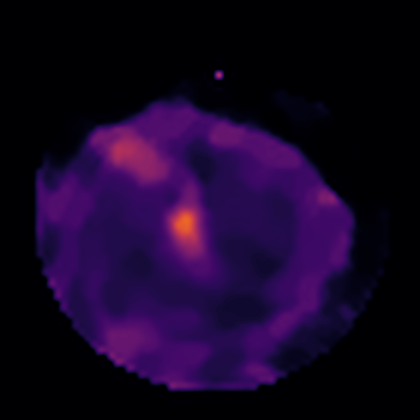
Tc-99m MIBI myocardial perfusion SPECT at rest, CZT camera.
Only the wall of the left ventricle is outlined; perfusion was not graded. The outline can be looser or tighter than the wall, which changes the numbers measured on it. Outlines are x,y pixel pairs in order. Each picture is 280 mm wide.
The front of the chest is at the top and the patient's left on the right.
Transaxial slice 1 of 8, from the top down, 12 mm apart.
Wall outline [177,210,193,210,197,214,197,241,193,245,180,243,168,224].
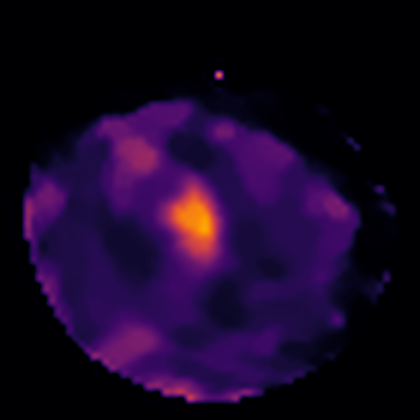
Slice 2.
Wall outline [189,186,203,188,215,207,215,253,211,257,192,255,168,224,168,207].
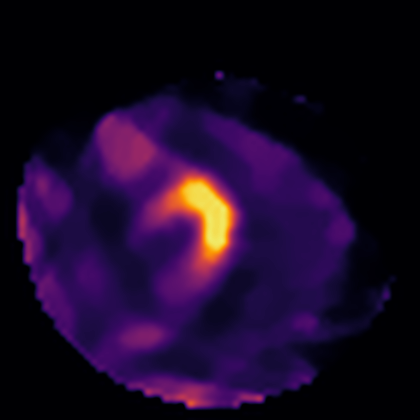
Slice 3.
Wall outline [183,174,209,176,231,198,239,213,227,254,206,275,192,266,198,225,191,217,171,215,152,227,144,223,144,213,157,194].
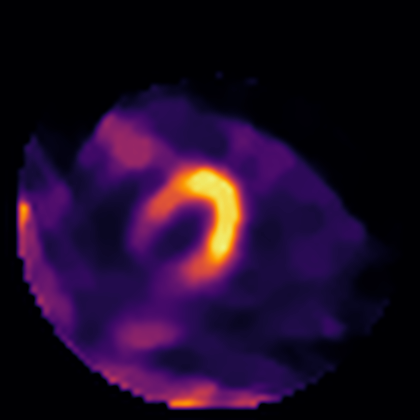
Slice 4.
Wall outline [189,162,206,162,213,168,227,170,239,183,239,194,245,201,245,218,239,225,233,260,206,281,190,281,186,277,186,261,204,242,204,231,210,224,210,213,200,203,183,203,167,219,156,223,149,231,147,244,136,245,132,241,132,225,157,188,167,183,174,170].
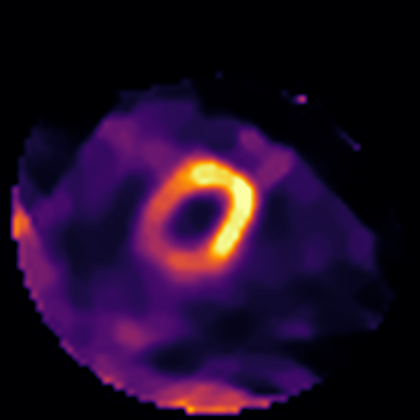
Slice 5.
Wall outline [189,156,212,156,248,174,257,183,257,212,239,243,239,254,224,269,213,269,206,275,171,269,155,253,138,247,144,213,156,189]; cavity [195,192,218,192,225,202,213,233,194,251,183,251,163,237,162,225,170,210].
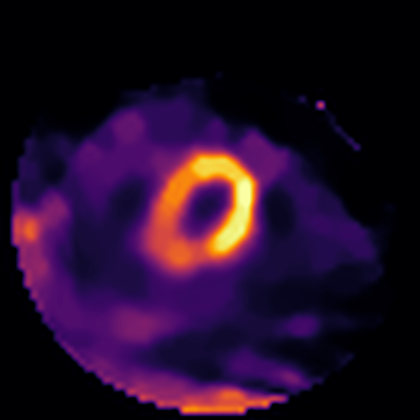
Slice 6.
Wall outline [195,150,224,150,239,158,257,177,257,212,251,219,251,236,237,256,224,263,201,263,194,269,171,269,146,251,144,231,150,224,150,207,162,188,162,177]; cavity [213,180,227,189,227,206,203,237,189,239,180,230,186,201].
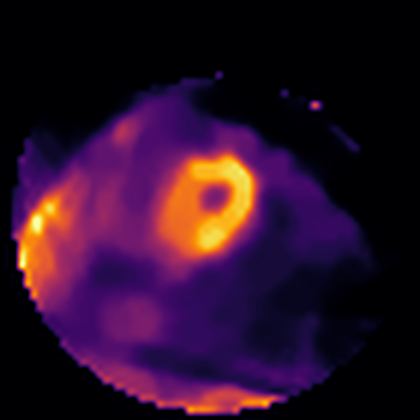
Slice 7.
Wall outline [213,150,230,150,255,174,257,206,251,213,249,227,221,255,207,257,200,263,183,263,152,239,150,225,162,200,164,180,189,156,206,156].
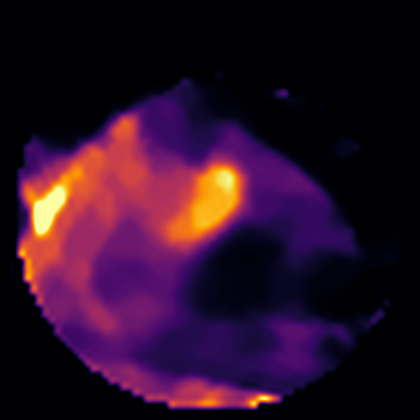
Slice 8.
Wall outline [207,162,238,164,245,177,245,206,221,231,183,251,174,242,174,231,168,224,170,205,176,192].
Volume of the experts' 3D outline of the wall: 239 mL.